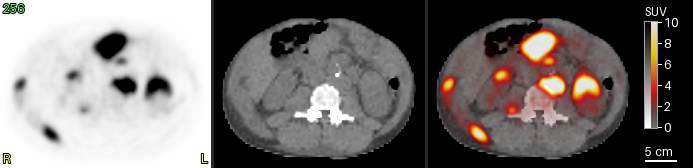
PET/CT with FDG, axial slices, top to bottom.
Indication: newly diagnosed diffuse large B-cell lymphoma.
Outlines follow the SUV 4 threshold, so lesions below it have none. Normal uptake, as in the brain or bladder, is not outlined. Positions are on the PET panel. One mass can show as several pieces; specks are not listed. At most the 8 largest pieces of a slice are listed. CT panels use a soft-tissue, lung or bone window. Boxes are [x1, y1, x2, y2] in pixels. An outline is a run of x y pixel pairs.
Slice 256, abdomen: tumour on the right, box [15, 79, 25, 92], SUVmax 8.2; on the right, box [43, 125, 58, 143], SUVmax 10.4; on the right, box [66, 71, 81, 81], SUVmax 9.0; on the right, box [81, 107, 86, 112], SUVmax 5.3; on both sides of the midline, outline 112 31 94 41 92 48 94 53 102 61 126 64 127 59 122 59 119 56 127 48 130 39 122 31, SUVmax 15.6; on the left, outline 115 76 109 86 123 97 129 97 137 91 137 82 131 76, SUVmax 15.4; on the left, outline 153 74 145 84 145 99 152 99 159 92 169 97 173 93 170 82 160 74, SUVmax 13.8.
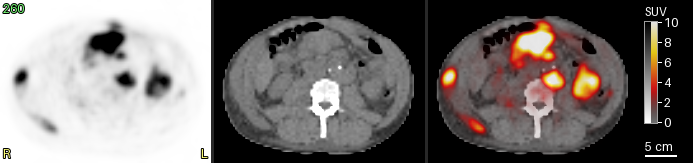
Slice 260, abdomen: tumour on the right, box [15, 69, 28, 87], SUVmax 11.2; on the right, box [43, 122, 56, 132], SUVmax 5.9; near the midline, outline 110 23 107 31 89 36 84 46 84 61 89 61 96 53 102 53 108 59 118 61 127 58 125 52 120 49 127 36 122 32 122 26 119 23, SUVmax 13.9; on the left, box [114, 71, 137, 89], SUVmax 11.8; on the left, outline 153 66 145 85 145 94 148 97 162 97 170 89 170 77, SUVmax 11.6.
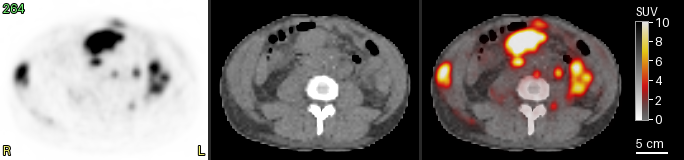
Slice 264, abdomen: tumour on the right, box [15, 63, 28, 86], SUVmax 11.0; near the midline, outline 116 19 112 23 113 28 95 30 84 38 84 51 91 57 89 63 92 66 101 66 99 57 103 53 113 51 118 43 124 40 124 33 116 30 123 27, SUVmax 13.9; on the left, box [132, 69, 140, 76], SUVmax 6.9; on the left, outline 150 61 147 70 150 73 150 87 146 93 162 94 165 85 170 81 170 74 162 69 159 61, SUVmax 11.0.
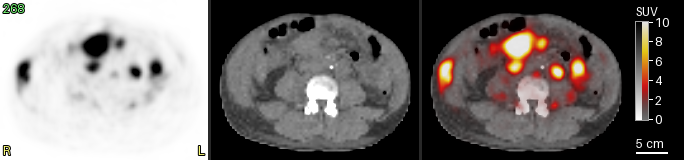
Slice 268, abdomen: tumour on the right, box [18, 61, 30, 86], SUVmax 11.7; mainly on the right, crossing the midline, outline 103 30 84 38 79 43 79 48 89 60 86 70 90 74 95 74 101 68 101 61 113 46 117 51 124 48 124 38 116 38 108 30, SUVmax 13.5; on the left, box [129, 66, 142, 79], SUVmax 13.0; on the left, box [150, 58, 162, 79], SUVmax 12.4.
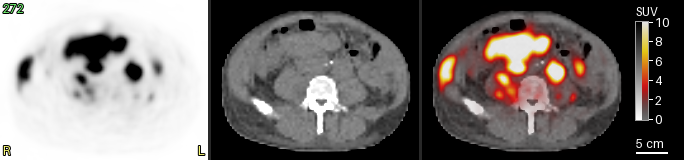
Slice 272, abdomen: tumour on the right, box [18, 56, 33, 86], SUVmax 11.2; on both sides of the midline, outline 103 30 89 36 69 38 63 47 63 57 67 61 73 58 82 58 84 71 94 76 100 74 104 71 104 63 113 54 121 56 129 45 127 36 114 36 108 30, SUVmax 15.0; on the right, outline 74 74 74 79 93 99 94 90 89 85 86 74, SUVmax 11.0; on the right, box [74, 91, 81, 99], SUVmax 6.0; on the left, box [124, 61, 145, 84], SUVmax 14.6; on the left, box [152, 61, 162, 76], SUVmax 7.9.
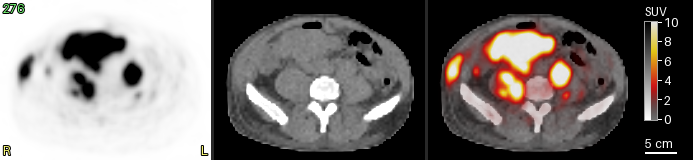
Slice 276, pelvis: tumour on the right, outline 28 56 23 59 18 69 18 81 22 84 31 75 33 63 36 60 35 56, SUVmax 11.8; on both sides of the midline, mainly on the right, outline 77 30 75 33 69 33 56 49 64 61 77 61 93 74 101 74 104 63 111 56 116 53 124 53 127 48 127 39 124 36 114 36 106 30, SUVmax 13.8; on the right, outline 72 71 71 96 78 99 80 97 85 102 90 102 97 95 97 85 83 71, SUVmax 15.2; on the left, outline 128 61 122 69 122 81 131 89 142 81 142 66 134 61, SUVmax 14.7.
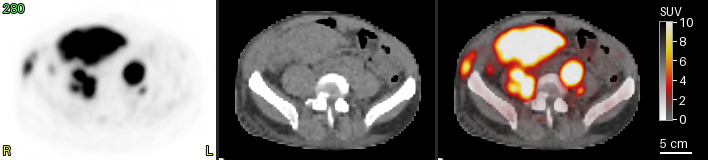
Slice 280, pelvis: tumour on the right, outline 35 53 23 64 23 76 28 76 33 71, SUVmax 9.2; on both sides of the midline, mainly on the right, outline 90 25 87 28 74 28 64 33 56 44 58 55 64 63 75 61 81 64 71 69 69 89 74 94 80 94 84 99 94 99 97 93 97 77 94 74 88 74 86 71 93 66 99 66 127 45 127 39 116 30 108 28 106 25, SUVmax 14.5; on the left, outline 130 61 122 69 122 78 127 86 140 86 145 78 145 64 142 61, SUVmax 14.6.
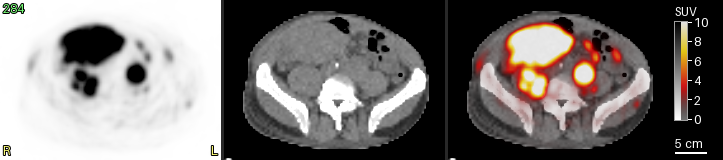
Slice 284, pelvis: tumour mainly on the right, crossing the midline, outline 94 23 93 25 80 25 64 33 58 42 58 47 64 53 61 56 61 71 66 71 70 66 76 67 71 77 71 88 87 99 93 99 97 95 99 77 91 74 87 70 107 63 127 43 127 39 111 25, SUVmax 14.3; on the left, outline 135 61 124 72 124 78 130 86 139 86 147 78 145 64, SUVmax 14.5; on the left, box [137, 41, 142, 50], SUVmax 5.8; on the left, box [145, 53, 150, 61], SUVmax 6.3; on the left, box [165, 51, 173, 58], SUVmax 4.9.
On these slices: tumour from the abdomen to the pelvis, on both sides, SUVmax 15.6.